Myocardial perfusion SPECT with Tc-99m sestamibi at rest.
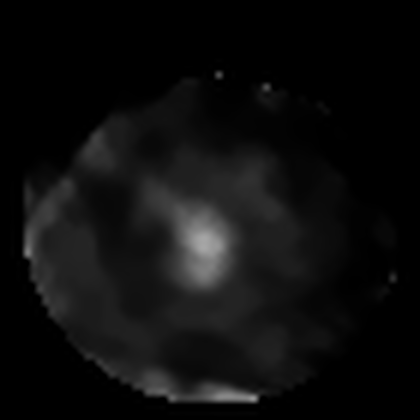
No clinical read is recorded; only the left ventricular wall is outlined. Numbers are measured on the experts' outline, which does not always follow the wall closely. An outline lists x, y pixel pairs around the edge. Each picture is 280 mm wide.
The front of the chest is at the top and the patient's left on the right.
Transaxial slice 1 of 7, from the top down, 12 mm apart.
Wall outline [178, 204, 206, 204, 225, 222, 233, 237, 227, 249, 227, 272, 212, 287, 195, 287, 180, 272, 180, 243, 174, 236, 174, 208].
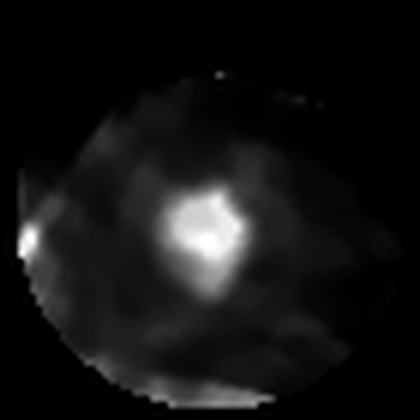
Slice 2.
Wall outline [213, 180, 224, 180, 231, 186, 239, 206, 251, 219, 251, 248, 225, 293, 218, 299, 201, 299, 168, 266, 156, 242, 156, 213, 171, 192, 188, 192].
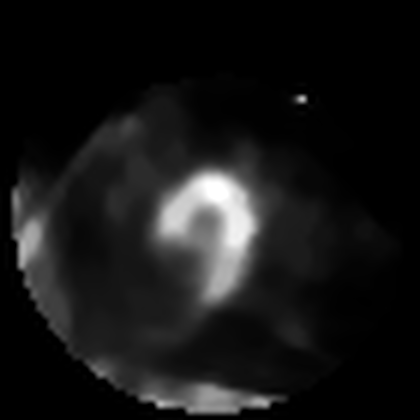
Slice 3.
Wall outline [195, 168, 236, 168, 255, 186, 263, 201, 263, 230, 257, 237, 251, 266, 238, 291, 218, 305, 202, 305, 198, 301, 198, 285, 192, 278, 198, 266, 196, 258, 188, 251, 165, 251, 156, 242, 156, 201].
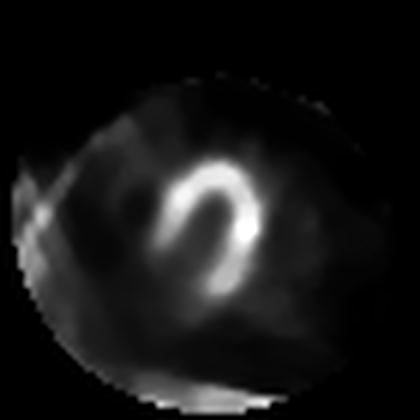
Slice 4.
Wall outline [201, 156, 230, 156, 242, 162, 269, 195, 269, 224, 257, 249, 257, 266, 249, 281, 218, 305, 200, 304, 192, 290, 192, 279, 204, 266, 222, 230, 219, 204, 204, 205, 191, 219, 183, 239, 170, 251, 154, 251, 150, 247, 156, 207, 162, 200, 162, 183].
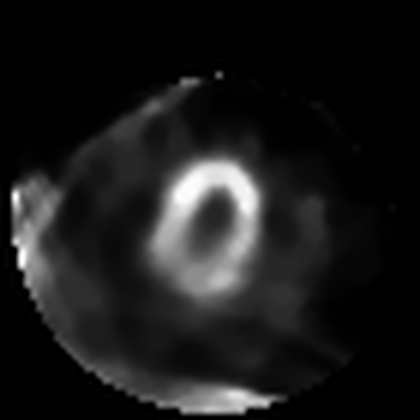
Slice 5.
Wall outline [195, 156, 236, 156, 255, 174, 263, 189, 263, 236, 257, 243, 251, 278, 233, 297, 218, 305, 195, 305, 174, 291, 167, 278, 152, 269, 144, 254, 144, 243, 156, 224, 168, 177]; cavity [213, 198, 226, 200, 227, 224, 202, 245, 198, 241, 198, 213].
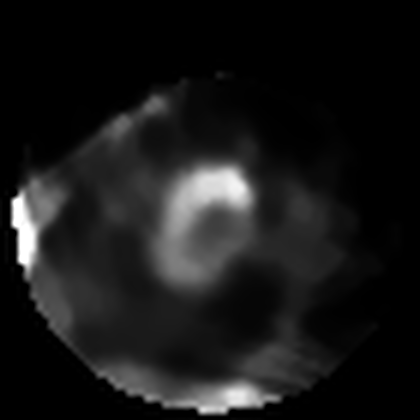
Slice 6.
Wall outline [195, 162, 236, 162, 257, 189, 257, 200, 251, 207, 251, 236, 217, 270, 214, 279, 200, 287, 177, 287, 156, 272, 150, 244, 162, 235, 162, 213, 168, 206, 168, 189, 174, 177].
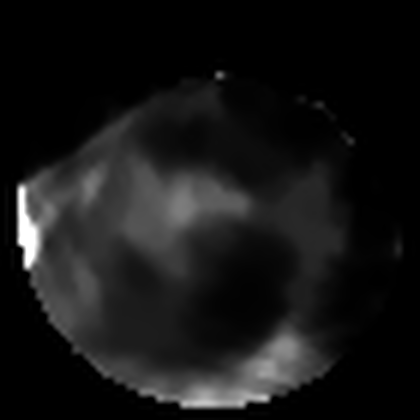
Slice 7.
Wall outline [183, 180, 209, 182, 215, 189, 215, 206, 203, 219, 178, 233, 174, 189].
Volume of the experts' 3D outline of the wall: 301 mL.